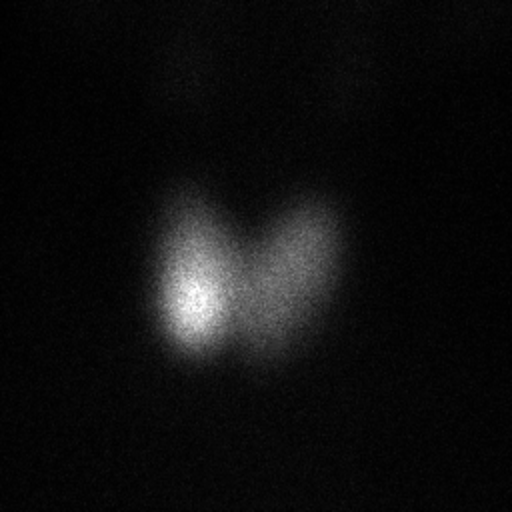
Anterior projection.
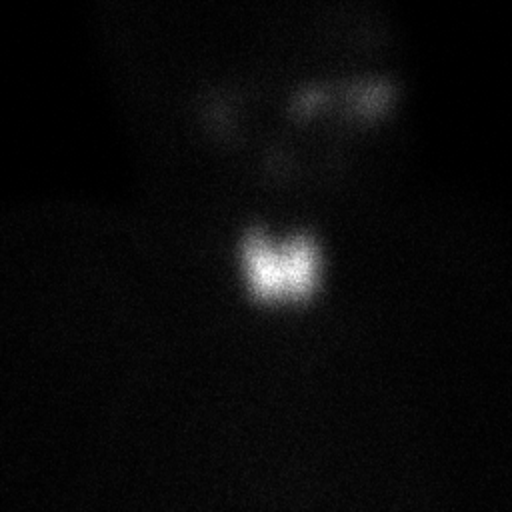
Right anterior oblique (RAO) projection.
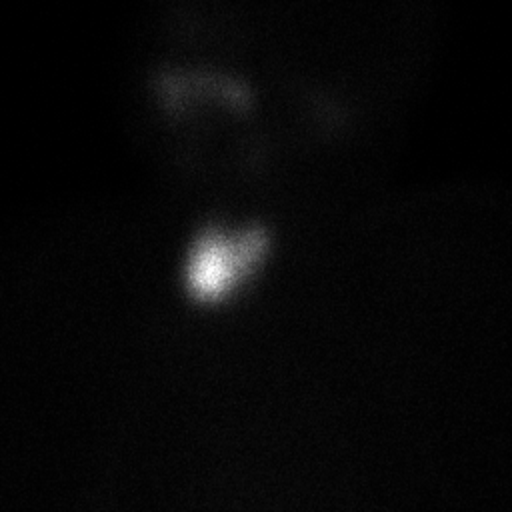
Left anterior oblique (LAO) projection.
Tc-99m pertechnetate thyroid scan.
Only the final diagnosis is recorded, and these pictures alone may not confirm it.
Diagnosis: multinodular goiter